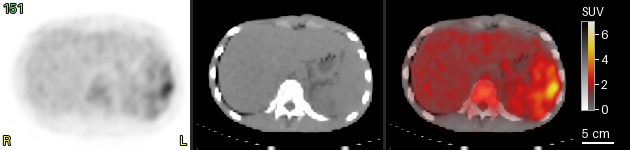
FDG PET/CT cross-sections from the top down: PET, CT and both together.
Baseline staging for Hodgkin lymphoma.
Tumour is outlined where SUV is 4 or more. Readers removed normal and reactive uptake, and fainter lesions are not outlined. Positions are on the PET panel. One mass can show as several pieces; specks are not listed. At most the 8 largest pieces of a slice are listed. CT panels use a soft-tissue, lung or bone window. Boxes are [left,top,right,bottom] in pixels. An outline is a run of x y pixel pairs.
Slice 151, abdomen: tumour in the spleen, box [160,83,173,98], SUVmax 5.6.
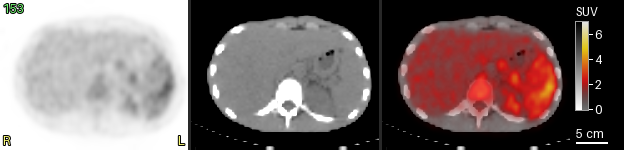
Slice 153, abdomen: tumour in the spleen, box [161,83,170,95], SUVmax 4.5.
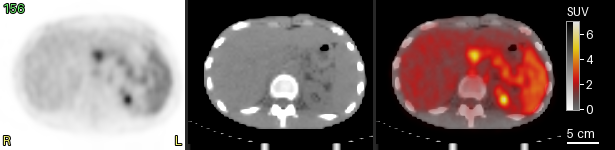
Slice 156, abdomen: tumour near the midline, box [95,52,103,60], SUVmax 5.5.
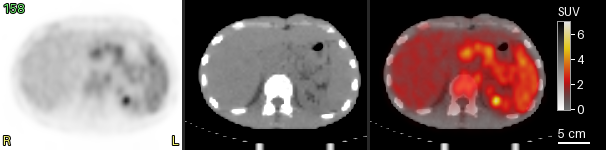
Slice 158, abdomen: tumour near the midline, box [95,50,100,55], SUVmax 4.3.
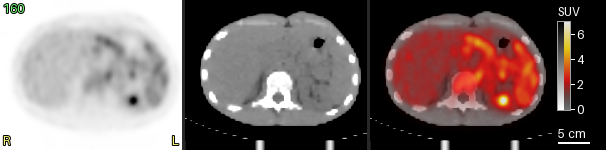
Slice 160, abdomen: tumour on the left, box [105,40,112,45], SUVmax 4.4.
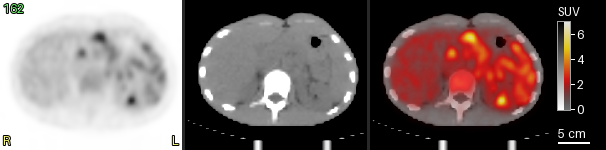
Slice 162, abdomen: tumour on the left, box [95,32,105,42], SUVmax 5.9.
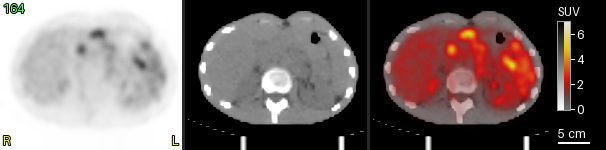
Slice 164, abdomen: tumour on the right, box [80,48,85,52], SUVmax 4.6; near the midline, box [92,30,104,38], SUVmax 5.1; on the left, box [135,60,145,68], SUVmax 5.2.
These slices show tumour at the level of the abdomen, partly in the spleen, on both sides; the highest SUV on them is 5.9.